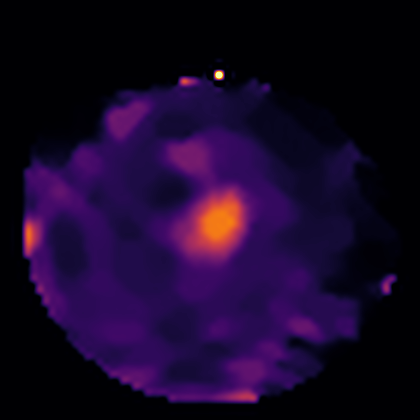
Cardiac SPECT, 99mTc-sestamibi at rest.
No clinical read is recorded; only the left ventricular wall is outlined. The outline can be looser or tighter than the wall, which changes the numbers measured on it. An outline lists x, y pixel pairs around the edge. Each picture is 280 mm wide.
The front of the chest is at the top and the patient's left on the right.
Transaxial slice 1 of 6, from the top down, 12 mm apart.
Wall outline [225, 186, 237, 192, 245, 207, 245, 236, 229, 257, 188, 256, 185, 248, 174, 241, 175, 224, 184, 226, 188, 216, 210, 194].
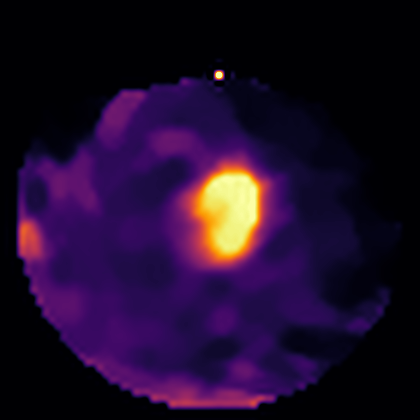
Slice 2.
Wall outline [219, 162, 242, 162, 269, 184, 269, 212, 263, 219, 263, 236, 236, 269, 194, 262, 192, 249, 180, 236, 180, 225, 174, 218, 175, 200, 185, 196].
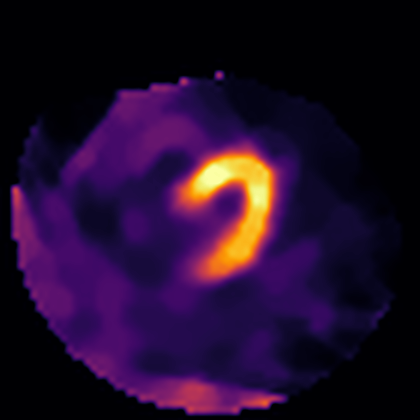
Slice 3.
Wall outline [237, 144, 251, 146, 275, 171, 275, 218, 269, 225, 269, 236, 257, 249, 255, 262, 224, 281, 196, 281, 192, 267, 214, 245, 217, 230, 238, 215, 240, 196, 235, 191, 219, 191, 200, 209, 178, 209, 174, 205, 174, 189, 210, 152, 230, 150].
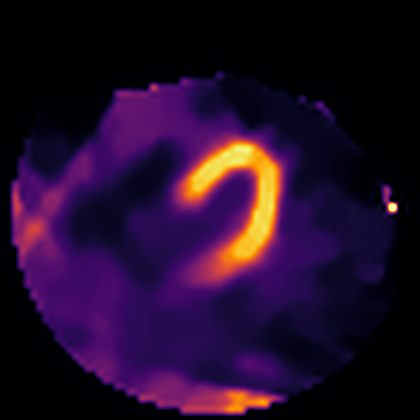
Slice 4.
Wall outline [225, 138, 254, 138, 281, 165, 281, 206, 275, 213, 275, 242, 261, 262, 224, 281, 196, 281, 192, 277, 194, 270, 244, 221, 252, 206, 252, 178, 247, 173, 228, 175, 194, 209, 183, 209, 174, 200, 174, 189, 188, 168, 210, 146].
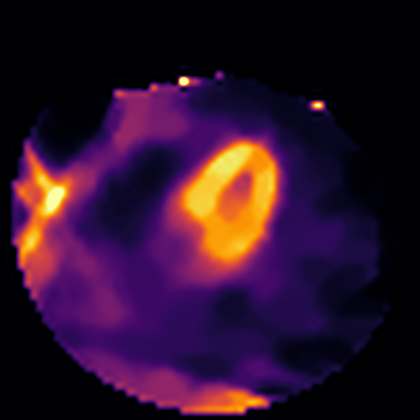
Slice 5.
Wall outline [231, 138, 260, 138, 267, 144, 281, 171, 281, 200, 275, 207, 269, 236, 239, 273, 225, 275, 218, 281, 196, 281, 186, 266, 185, 242, 168, 230, 168, 207, 174, 200, 176, 186, 210, 152].
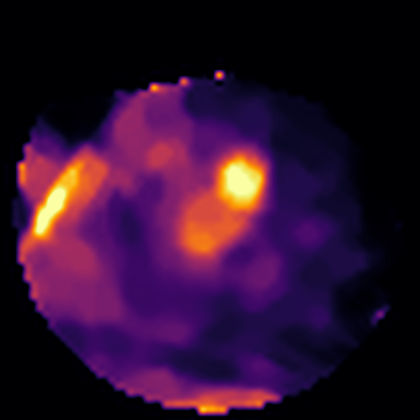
Slice 6.
Wall outline [226, 150, 254, 150, 269, 165, 263, 206, 249, 233, 233, 249, 222, 253, 213, 268, 195, 269, 180, 254, 168, 225, 174, 218, 176, 204, 210, 170, 221, 165].
Volume of the experts' 3D outline of the wall: 241 mL.